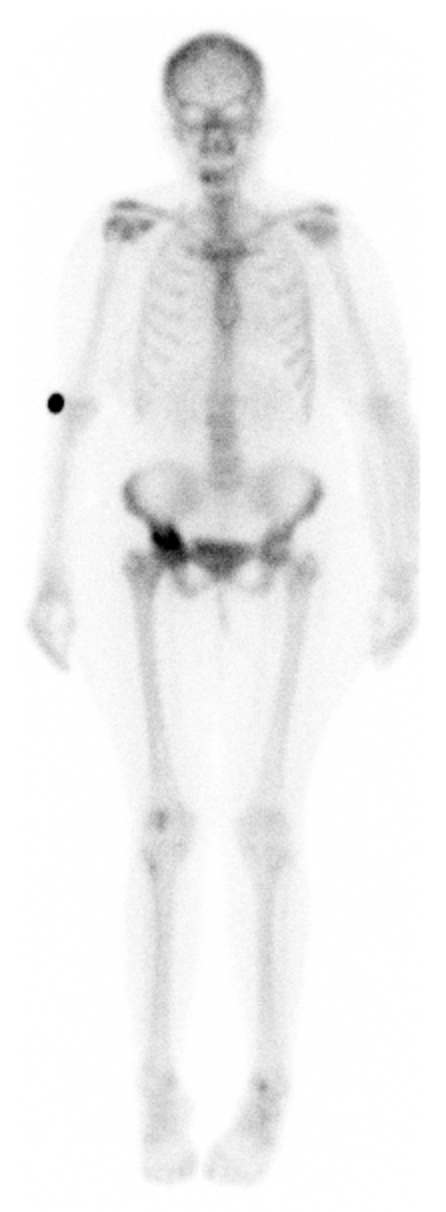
Anterior view.
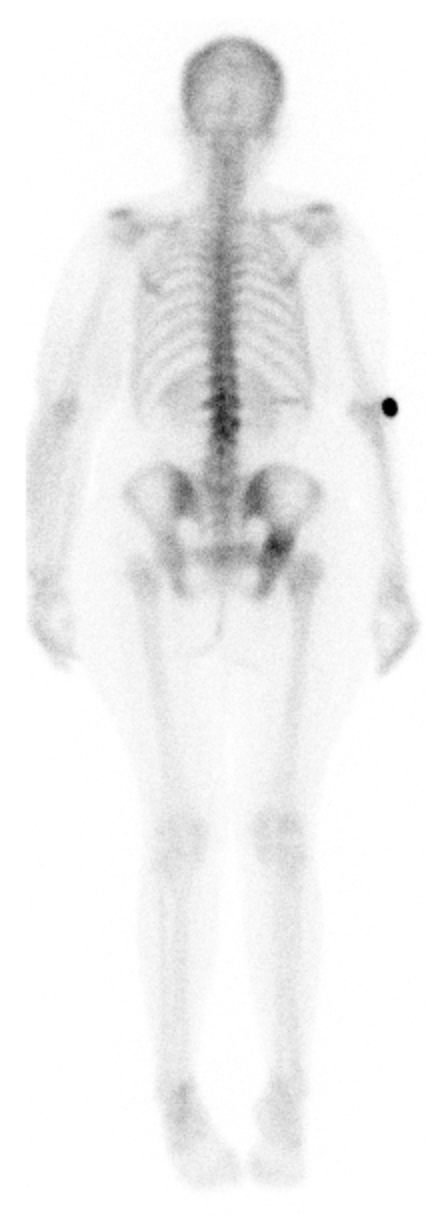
Posterior view.
Bone scintigraphy of the whole body.
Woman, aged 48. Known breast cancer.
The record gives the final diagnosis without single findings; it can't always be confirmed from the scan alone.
Conclusion: bone metastases.